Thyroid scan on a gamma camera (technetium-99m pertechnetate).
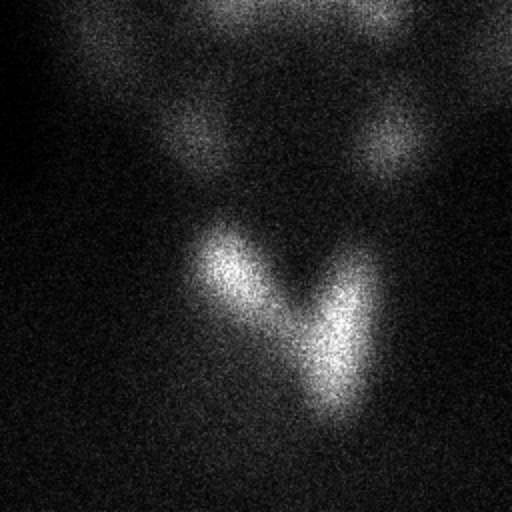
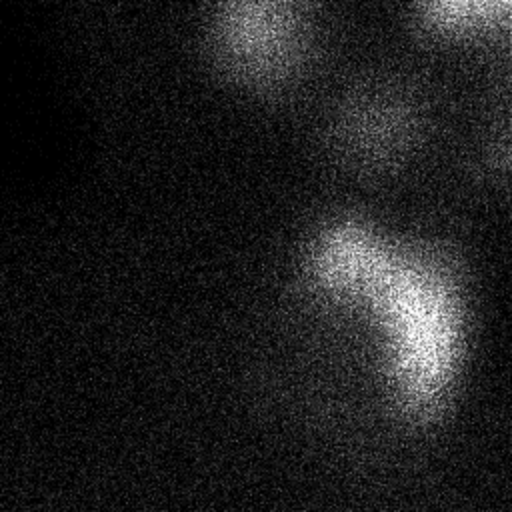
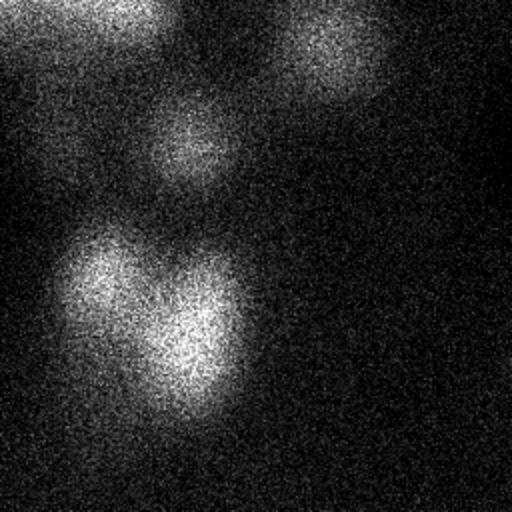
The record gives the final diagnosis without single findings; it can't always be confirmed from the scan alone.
{"views": ["anterior", "right anterior oblique", "left anterior oblique"], "diagnosis": "diffuse goiter"}